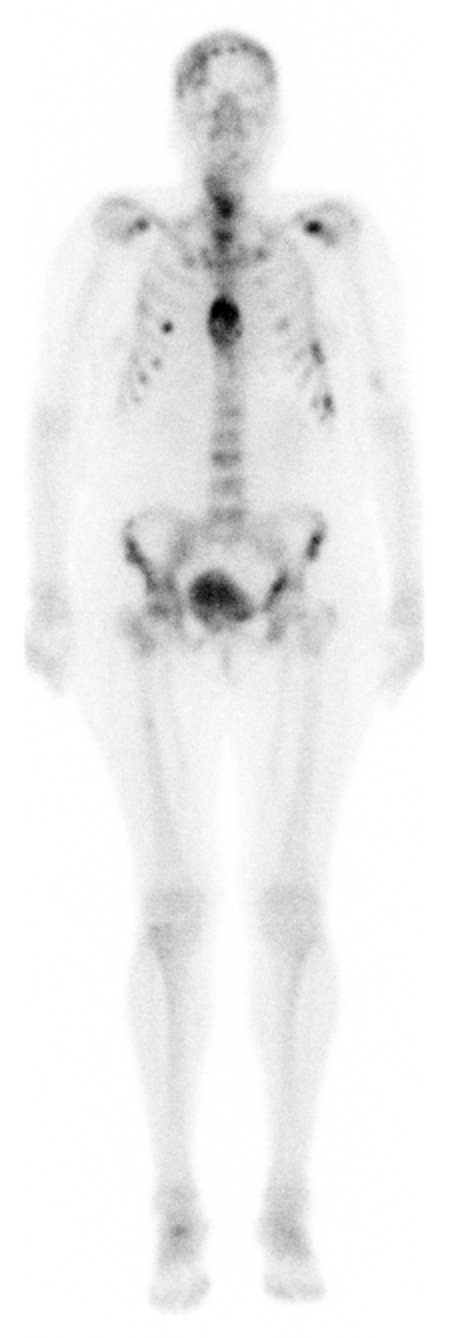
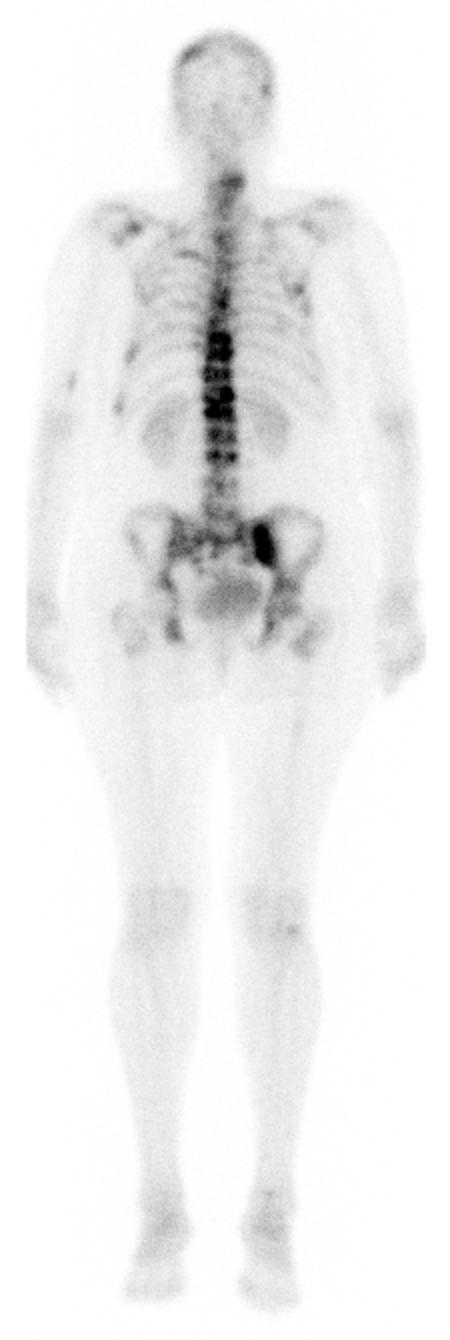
Planar whole-body bone scan, 99mTc-MDP.
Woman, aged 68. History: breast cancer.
Anterior and posterior views.
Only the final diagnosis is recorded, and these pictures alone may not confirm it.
Conclusion: bone metastases.